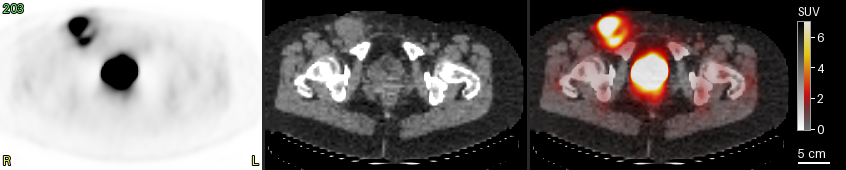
PET/CT with FDG, axial slices, top to bottom.
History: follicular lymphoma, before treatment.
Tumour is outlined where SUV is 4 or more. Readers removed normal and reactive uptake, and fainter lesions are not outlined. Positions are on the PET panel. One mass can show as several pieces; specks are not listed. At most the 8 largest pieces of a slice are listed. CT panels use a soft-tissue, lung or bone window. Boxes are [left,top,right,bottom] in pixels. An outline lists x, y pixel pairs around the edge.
Slice 203, pelvis: tumour in the groin or lower iliac region, on the right, outline [74, 17, 67, 24, 67, 29, 77, 44, 84, 48, 92, 42, 95, 33, 84, 35, 82, 34, 90, 27, 89, 17], SUVmax 17.2.
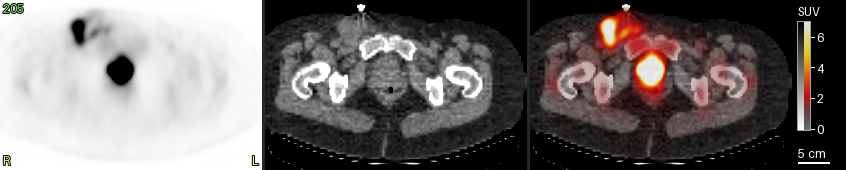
Slice 205, pelvis:
- In the groin or lower iliac region, on the right, box [70,20,87,45], SUVmax 13.7
- In the groin or lower iliac region, on the right, box [92,30,97,35], SUVmax 4.6
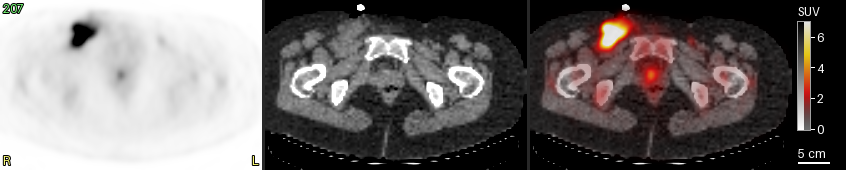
Slice 207, pelvis: tumour in the groin or lower iliac region, on the right, outline [76, 22, 72, 26, 70, 45, 81, 48, 95, 37, 97, 28, 89, 22], SUVmax 15.4.
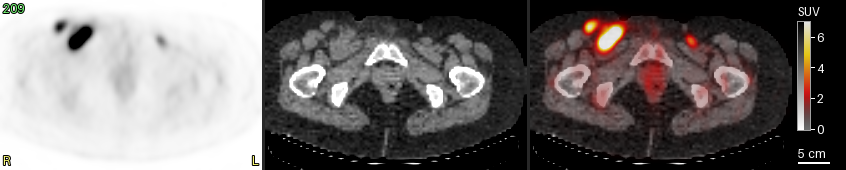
Slice 209, pelvis:
- In the groin or lower iliac region, on the right, box [55,22,65,32], SUVmax 6.8
- In the groin or lower iliac region, on the right, outline [83, 25, 70, 35, 67, 46, 70, 50, 79, 50, 92, 37, 92, 28, 89, 25], SUVmax 16.1
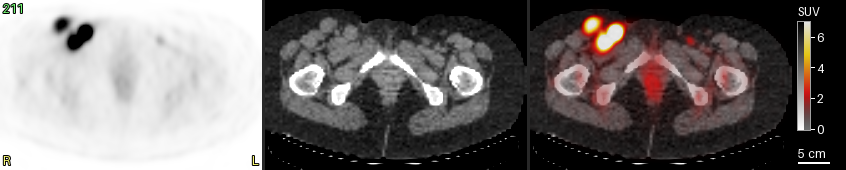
Slice 211, pelvis:
- In the groin or lower iliac region, on the right, box [55,17,70,33], SUVmax 7.8
- In the groin or lower iliac region, on the right, outline [85, 23, 77, 28, 76, 32, 71, 32, 67, 36, 68, 50, 75, 52, 79, 50, 92, 37, 95, 32, 92, 25], SUVmax 18.7
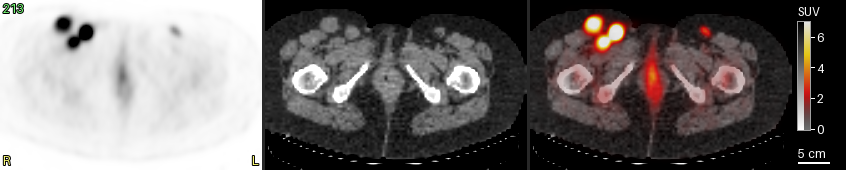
Slice 213, pelvis:
- In the groin or lower iliac region, on the right, box [55,17,72,33], SUVmax 8.8
- In the groin or lower iliac region, on the right, outline [83, 24, 76, 34, 70, 34, 66, 39, 70, 51, 96, 34, 92, 24], SUVmax 17.6
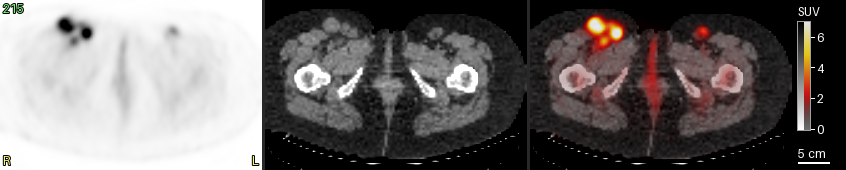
Slice 215, thighs:
- In the groin or lower iliac region, on the right, box [57,17,75,33], SUVmax 8.8
- In the groin or lower iliac region, on the right, box [72,37,77,45], SUVmax 4.8
- In the groin or lower iliac region, on the right, box [80,25,92,40], SUVmax 10.7
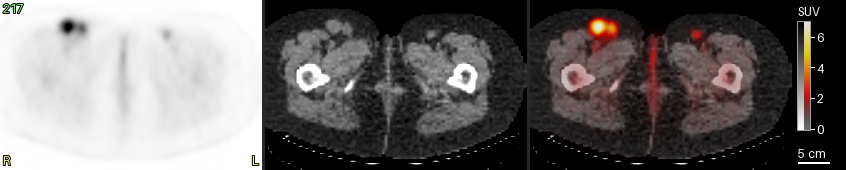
Slice 217, thighs:
- In the groin or lower iliac region, on the right, box [62,20,77,33], SUVmax 8.1
- In the groin or lower iliac region, on the right, box [80,25,85,30], SUVmax 4.5
On these slices: tumour from the pelvis to the thighs, in the groin or lower iliac region, on the right, SUVmax 18.7.